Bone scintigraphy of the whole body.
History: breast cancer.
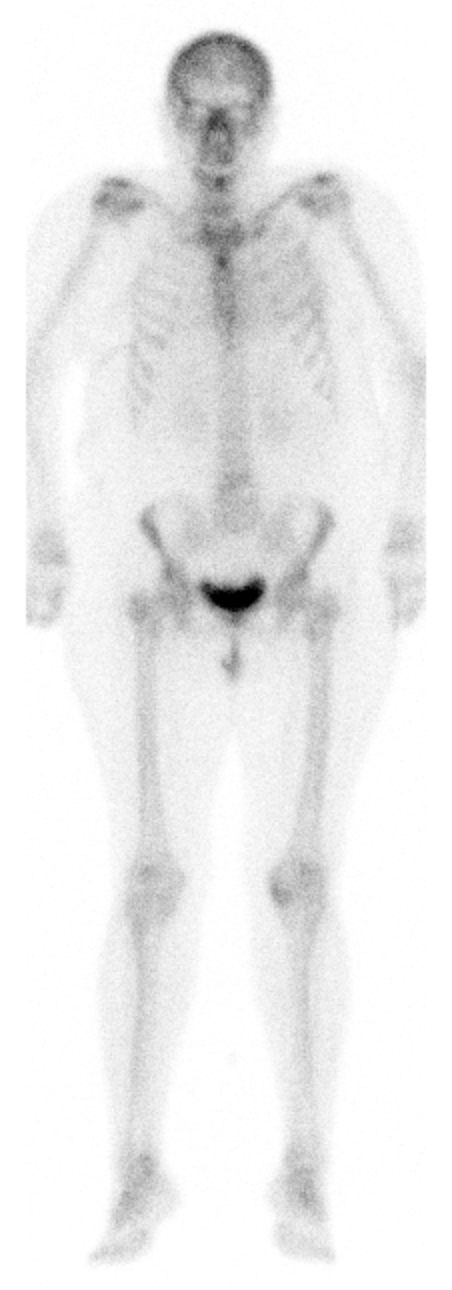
Anterior view.
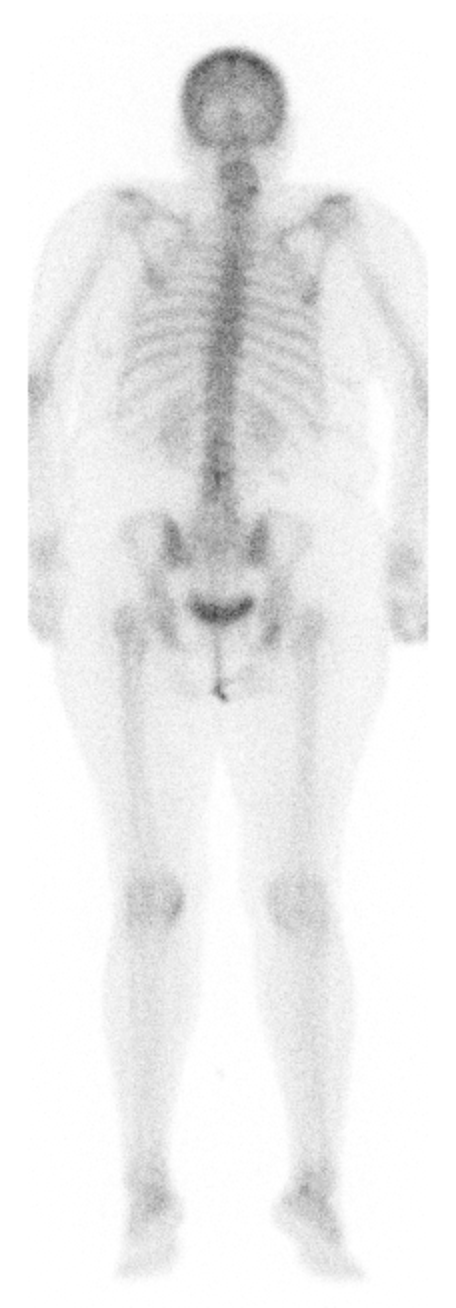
Posterior view.
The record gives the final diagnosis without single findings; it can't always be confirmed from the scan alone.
Diagnosis: no bone metastases